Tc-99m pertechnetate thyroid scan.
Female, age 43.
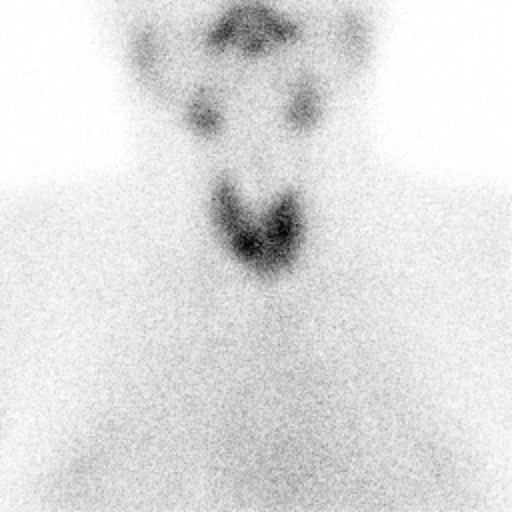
Anterior view.
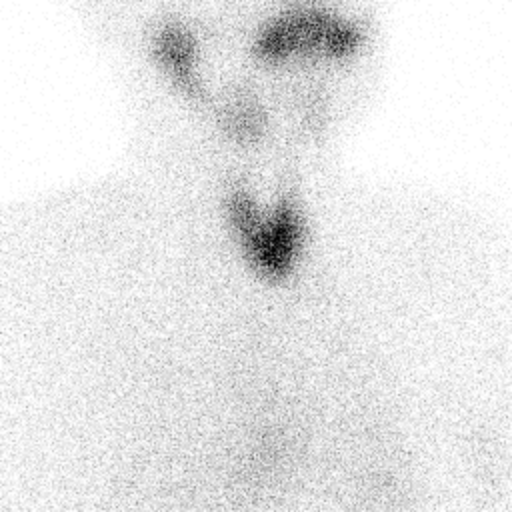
Right anterior oblique view.
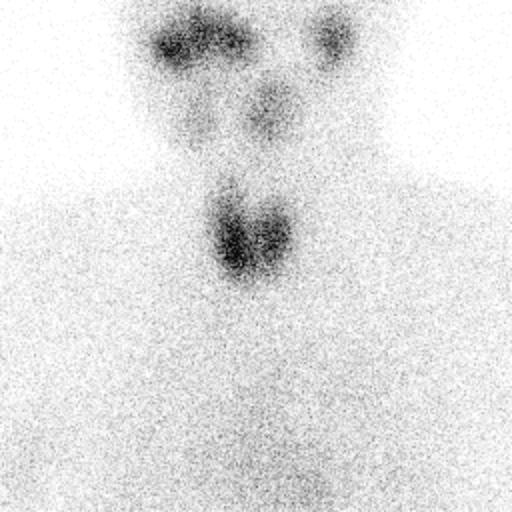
Left anterior oblique view.
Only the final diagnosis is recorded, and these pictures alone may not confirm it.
Diagnosis: multinodular goiter